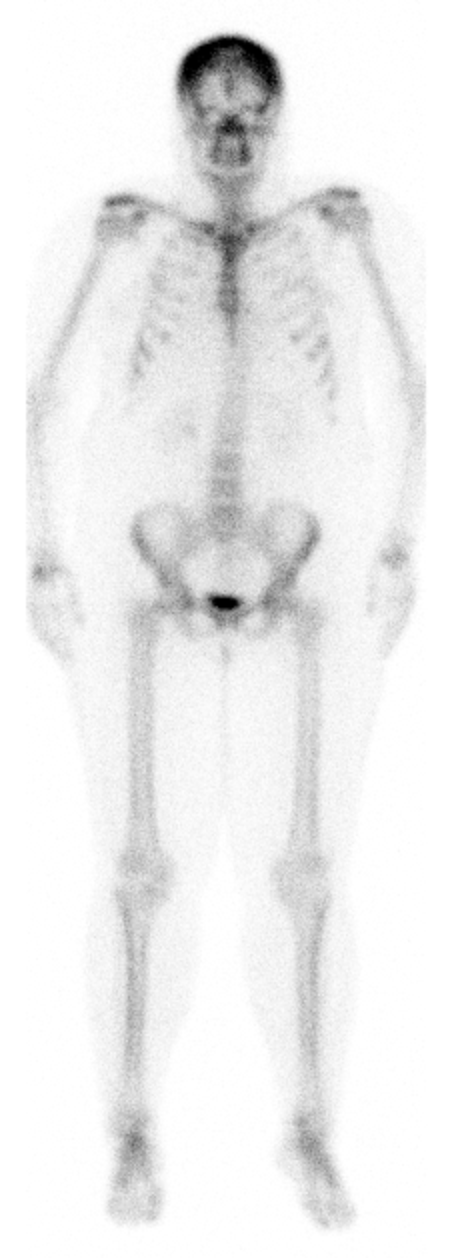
Anterior.
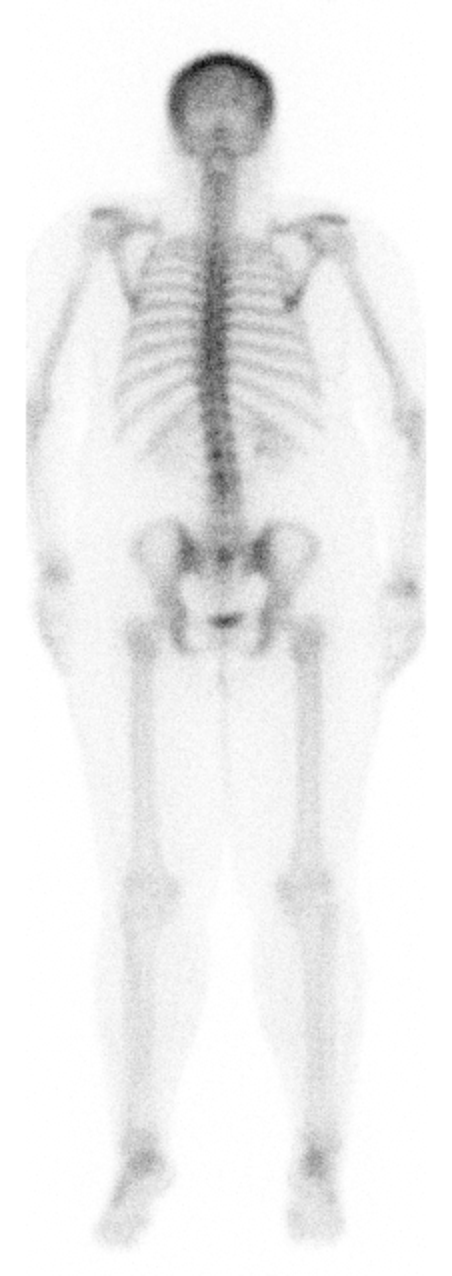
Posterior.
Whole-body Tc-99m MDP bone scan.
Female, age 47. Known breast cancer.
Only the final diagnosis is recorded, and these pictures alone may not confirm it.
Final read: no bone metastases.